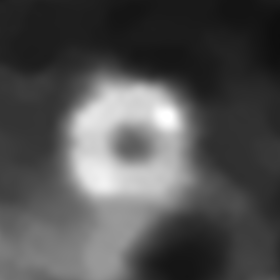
Cardiac SPECT, 99mTc-sestamibi.
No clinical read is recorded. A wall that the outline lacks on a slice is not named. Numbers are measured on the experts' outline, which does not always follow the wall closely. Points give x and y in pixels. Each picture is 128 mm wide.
Short axis, apical third.
Anterior wall at x=131, y=100, lateral wall at x=171, y=139, inferior wall at x=131, y=184 and septum at x=90, y=139.
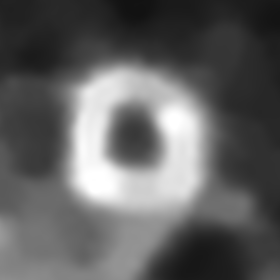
Mid-ventricular short-axis slice.
Anterior wall at x=138, y=84, lateral wall at x=185, y=139, inferior wall at x=138, y=194 and septum at x=88, y=139.
Mean counts as a share of the ventricle's peak: anterior wall 70%, lateral wall 81%, inferior wall 78% and septum 83%.
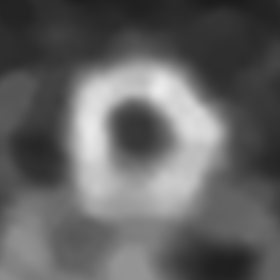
Basal short-axis slice.
Anterior wall at x=150, y=81, lateral wall at x=202, y=135, inferior wall at x=150, y=191 and septum at x=90, y=135.
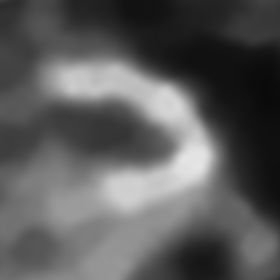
Vertical long axis.
Anterior wall at x=137, y=87, apex at x=196, y=147 and inferior wall at x=137, y=193.
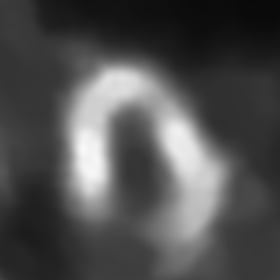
Horizontal long-axis slice.
Apex at x=133, y=83, lateral wall at x=186, y=149 and septum at x=88, y=149.